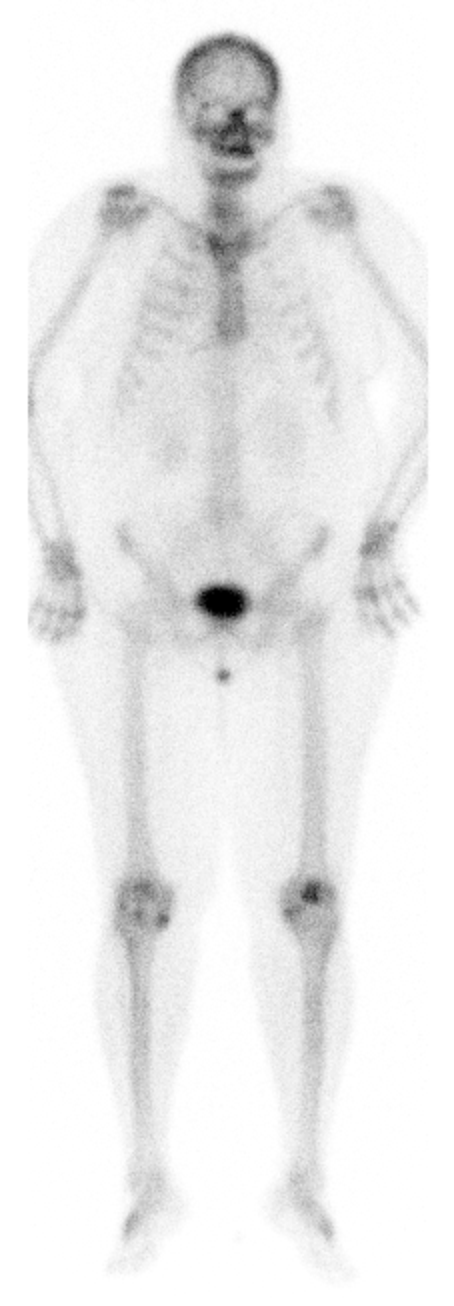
Anterior projection.
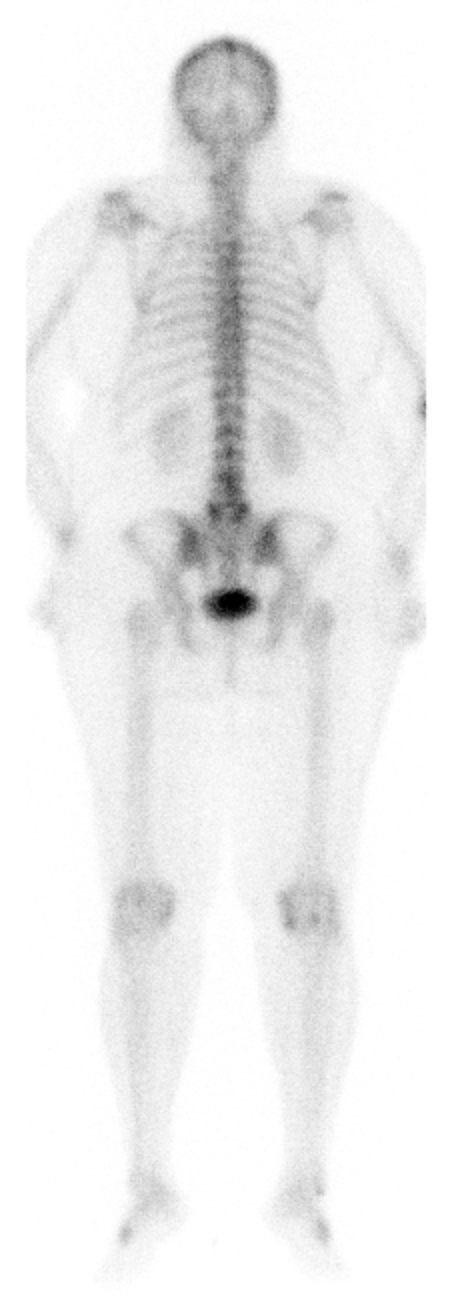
Posterior projection.
Whole-body bone scintigraphy with Tc-99m MDP.
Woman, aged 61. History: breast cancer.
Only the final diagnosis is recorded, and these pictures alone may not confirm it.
The study was read as follows: no bone metastases.